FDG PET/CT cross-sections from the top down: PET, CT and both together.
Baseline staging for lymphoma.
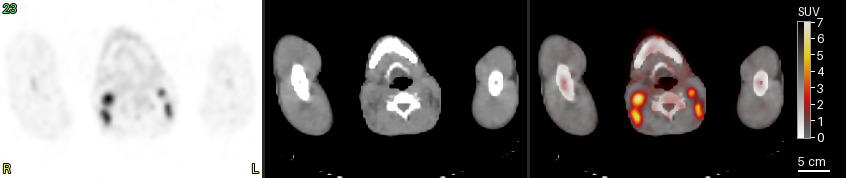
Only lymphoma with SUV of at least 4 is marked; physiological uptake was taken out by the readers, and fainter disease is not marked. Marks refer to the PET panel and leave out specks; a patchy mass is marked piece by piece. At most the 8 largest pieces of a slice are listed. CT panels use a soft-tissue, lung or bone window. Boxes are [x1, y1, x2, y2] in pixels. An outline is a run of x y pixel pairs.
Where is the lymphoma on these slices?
Slice 23, neck: tumour on the right, box [102, 95, 112, 105], SUVmax 7.0; on the right, box [102, 110, 110, 123], SUVmax 5.9; on the left, box [167, 105, 170, 115], SUVmax 5.1.
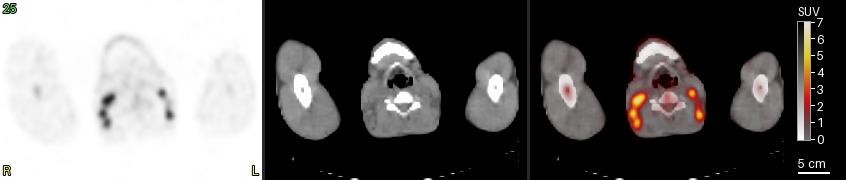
Slice 25, neck: tumour on the right, box [100, 110, 105, 117], SUVmax 5.5; on the right, box [102, 95, 115, 105], SUVmax 6.3; on the right, box [105, 120, 110, 125], SUVmax 4.8; on the left, box [160, 90, 165, 95], SUVmax 5.1; on the left, box [167, 112, 172, 118], SUVmax 5.1.
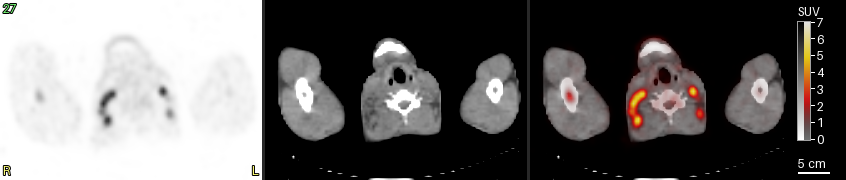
Slice 27, neck: tumour on the right, outline 109 92 102 98 100 105 103 108 111 98 115 97 114 92, SUVmax 5.9; on the right, box [105, 117, 110, 125], SUVmax 5.4; on the left, box [160, 88, 165, 95], SUVmax 5.7.
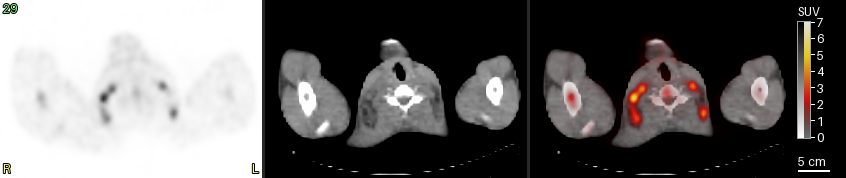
Slice 29, neck: tumour on the right, box [100, 95, 107, 103], SUVmax 6.0.
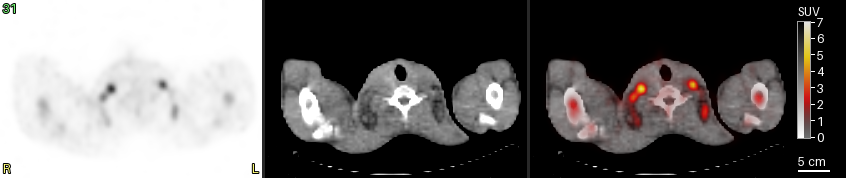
Slice 31, neck: tumour on the right, box [108, 86, 114, 92], SUVmax 6.0; on the left, box [160, 83, 165, 88], SUVmax 4.9.
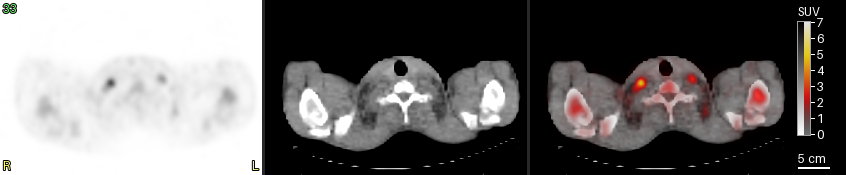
Slice 33, lower neck and thoracic inlet: tumour on the right, box [107, 80, 112, 85], SUVmax 5.1.
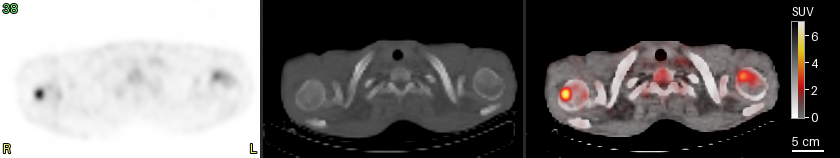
Slice 38, lower neck and thoracic inlet: tumour in bone, on the right, box [35, 90, 43, 98], SUVmax 6.6.
On these slices: tumour from the neck to the thoracic inlet, on both sides, SUVmax 7.0.
Histology: Hodgkin lymphoma.